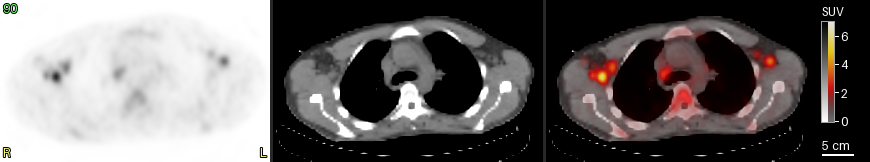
FDG PET/CT cross-sections from the top down: PET, CT and both together.
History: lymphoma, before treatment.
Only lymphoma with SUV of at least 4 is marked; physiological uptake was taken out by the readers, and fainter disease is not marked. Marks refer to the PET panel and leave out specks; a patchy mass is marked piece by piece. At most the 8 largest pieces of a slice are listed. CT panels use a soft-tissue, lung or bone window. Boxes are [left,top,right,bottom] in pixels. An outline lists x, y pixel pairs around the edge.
Slice 90, chest: tumour in the axilla, on the right, box [52,72,60,82], SUVmax 6.2.
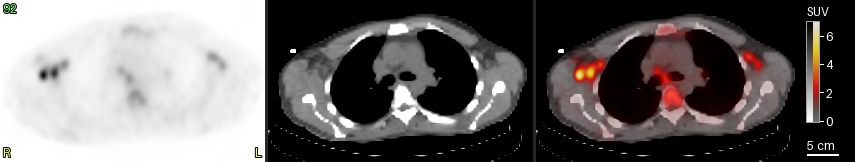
Slice 92, chest: tumour in the axilla, on the right, box [40,70,48,80], SUVmax 7.1; in the axilla, on the right, box [50,67,58,77], SUVmax 6.0.
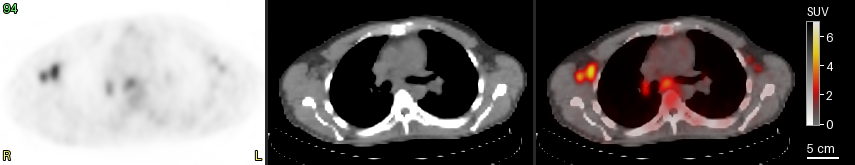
Slice 94, chest: tumour in the axilla, on the right, box [52,65,58,78], SUVmax 5.3.
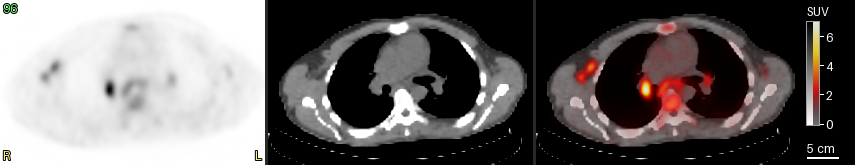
Slice 96, chest: tumour on the right, box [105,82,113,95], SUVmax 7.1.
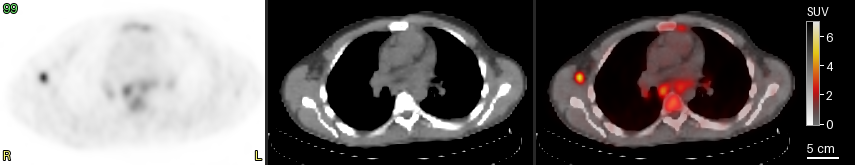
Slice 99, chest: tumour in the axilla, on the right, box [40,75,47,80], SUVmax 5.7.
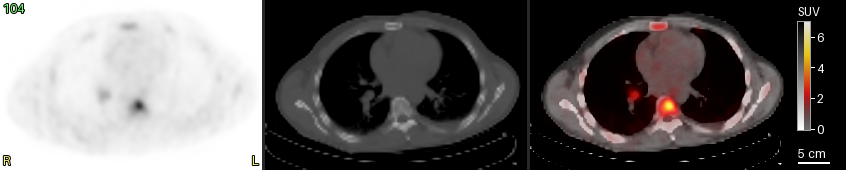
Slice 104, chest: tumour in bone, near the midline, box [135,102,142,110], SUVmax 5.9.
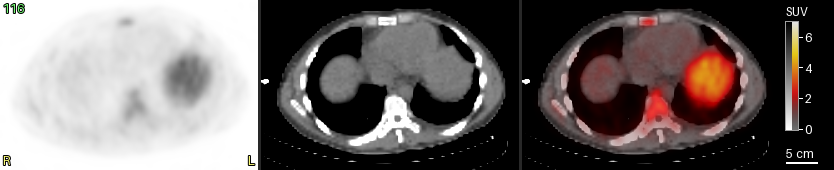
Slice 116, diaphragm: tumour in the spleen, outline [182, 61, 180, 69, 175, 73, 175, 82, 179, 83, 184, 78, 186, 78, 185, 84, 190, 88, 193, 78, 188, 76, 183, 61], SUVmax 4.2.
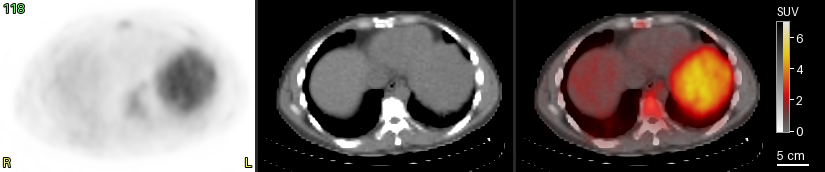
Slice 118, diaphragm: tumour in the spleen, outline [178, 60, 167, 71, 165, 82, 167, 83, 167, 93, 171, 100, 181, 97, 185, 100, 182, 103, 183, 107, 192, 107, 203, 93, 203, 81, 198, 76, 200, 63, 197, 60, 190, 60, 190, 63, 187, 65, 185, 60], SUVmax 5.1.
On these slices: tumour from the chest to the diaphragm, mostly in the spleen and the axilla, on both sides, SUVmax 7.1.
Histology: diffuse large B-cell lymphoma.